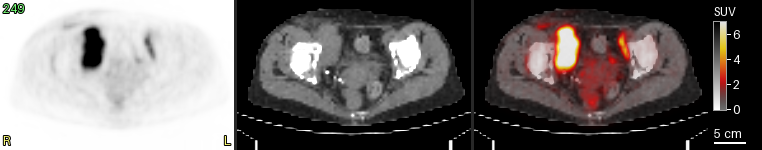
Axial 18F-FDG PET/CT slices; each shows PET in inverted grey, CT and fused PET/CT.
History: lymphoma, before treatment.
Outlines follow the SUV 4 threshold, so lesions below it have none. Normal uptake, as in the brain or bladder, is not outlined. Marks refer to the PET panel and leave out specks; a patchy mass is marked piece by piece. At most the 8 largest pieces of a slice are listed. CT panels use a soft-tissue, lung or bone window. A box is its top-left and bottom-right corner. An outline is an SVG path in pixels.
Slice 249, pelvis: tumour in the groin or lower iliac region, on the right, outline M87 28L84 31V54L81 57V65L84 68H96L102 63L104 38L99 34V28Z, SUVmax 9.8.
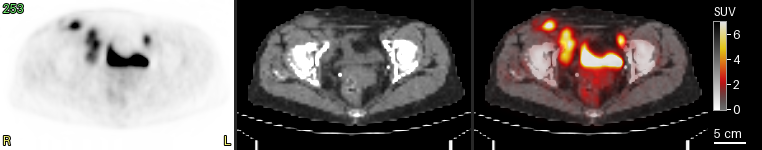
Slice 253, pelvis:
- In the groin or lower iliac region, on the right, box (69, 20), (81, 30), SUVmax 8.5
- In the groin or lower iliac region, on the right, box (86, 30), (99, 61), SUVmax 7.5
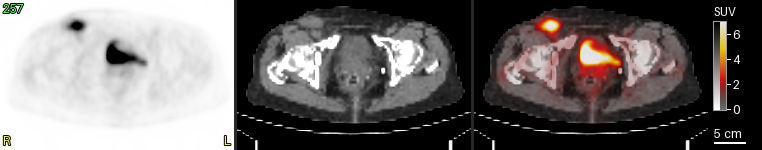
Slice 257, pelvis: tumour in the groin or lower iliac region, on the right, box (69, 20), (84, 30), SUVmax 10.4.
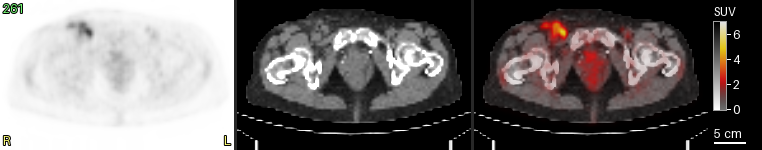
Slice 261, pelvis: tumour in the groin or lower iliac region, on the right, box (81, 25), (92, 36), SUVmax 5.4.
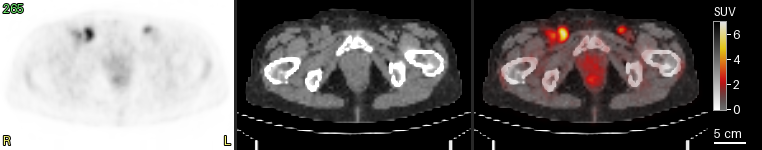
Slice 265, pelvis: tumour in the groin or lower iliac region, on the right, box (86, 28), (94, 41), SUVmax 6.7.
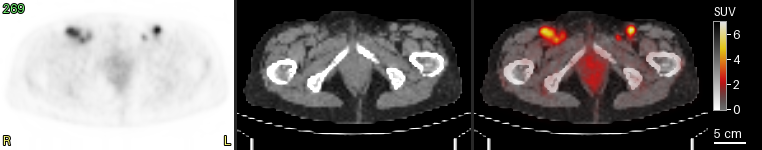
Slice 269, pelvis:
- In the groin or lower iliac region, on the right, box (66, 28), (79, 36), SUVmax 5.6
- In the groin or lower iliac region, on the left, box (155, 28), (160, 33), SUVmax 6.5
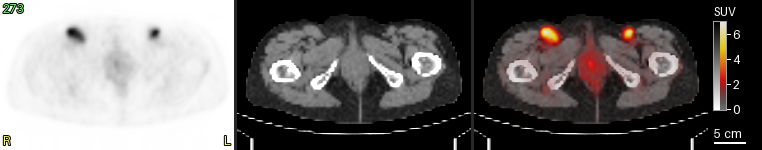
Slice 273, pelvis:
- In the groin or lower iliac region, on the right, outline M69 28L65 32L72 38L85 40L76 28Z, SUVmax 7.0
- In the groin or lower iliac region, on the left, box (150, 31), (158, 38), SUVmax 6.5
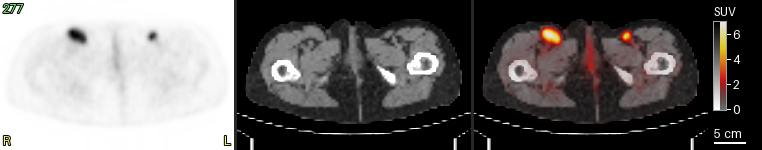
Slice 277, thighs:
- In the groin or lower iliac region, on the right, box (69, 31), (86, 43), SUVmax 6.9
- In the groin or lower iliac region, on the left, box (150, 33), (155, 41), SUVmax 6.1
On these slices: tumour from the pelvis to the thighs, in the groin or lower iliac region, on both sides, SUVmax 10.4.
Tissue diagnosis: follicular lymphoma.